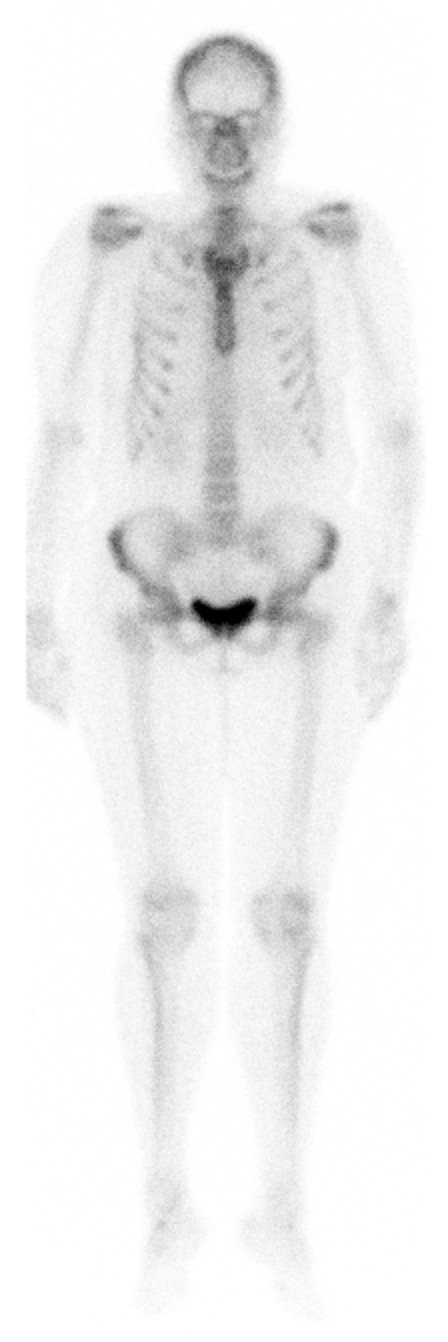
Anterior projection.
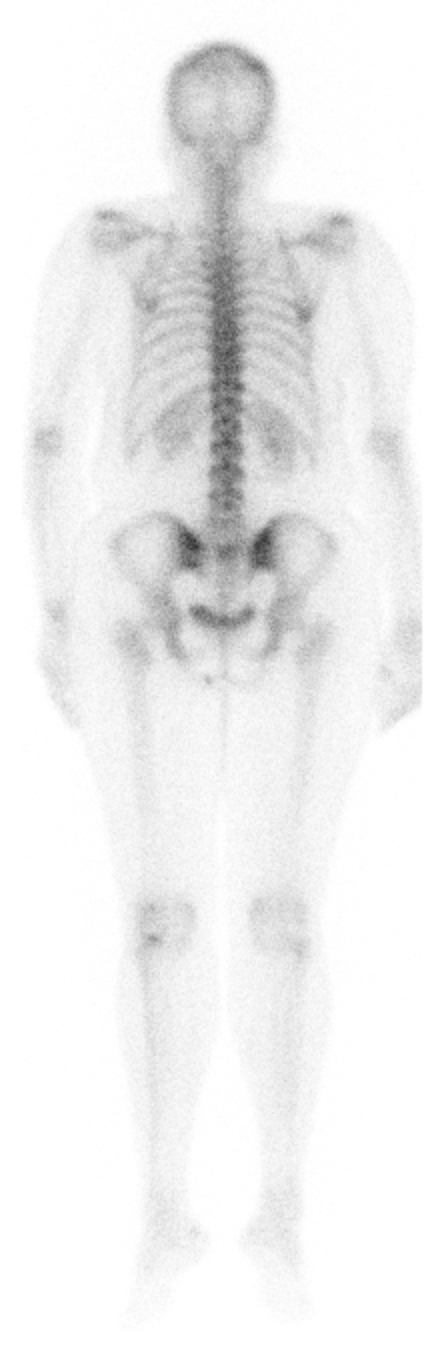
Posterior projection.
Bone scintigraphy of the whole body.
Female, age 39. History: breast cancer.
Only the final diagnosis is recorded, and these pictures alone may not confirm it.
Final read: no bone metastases.